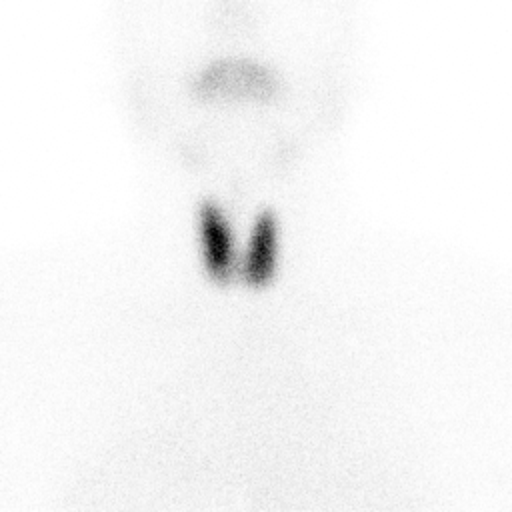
Anterior.
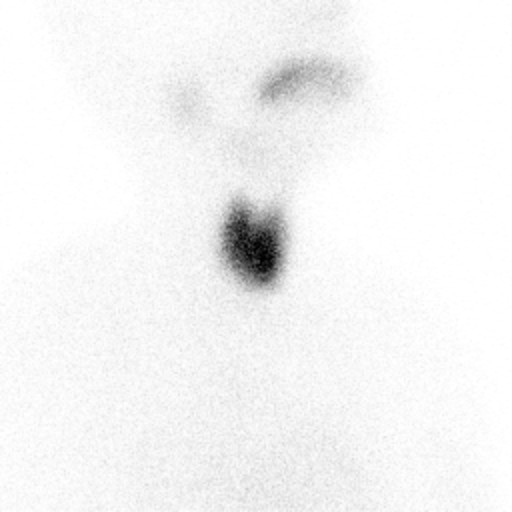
RAO.
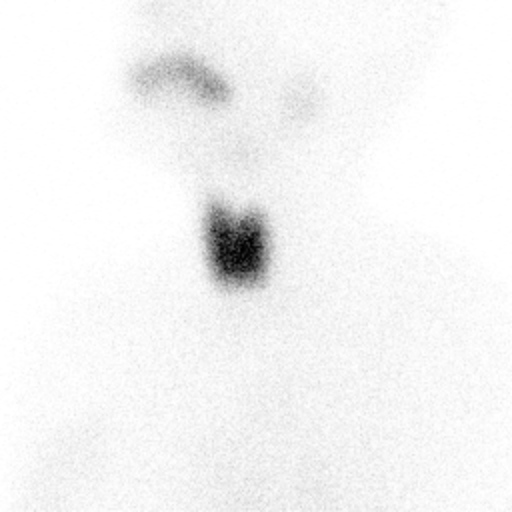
LAO.
Planar thyroid scintigraphy, 99mTc-pertechnetate.
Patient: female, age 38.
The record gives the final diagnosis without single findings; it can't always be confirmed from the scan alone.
Conclusion: diffuse goiter.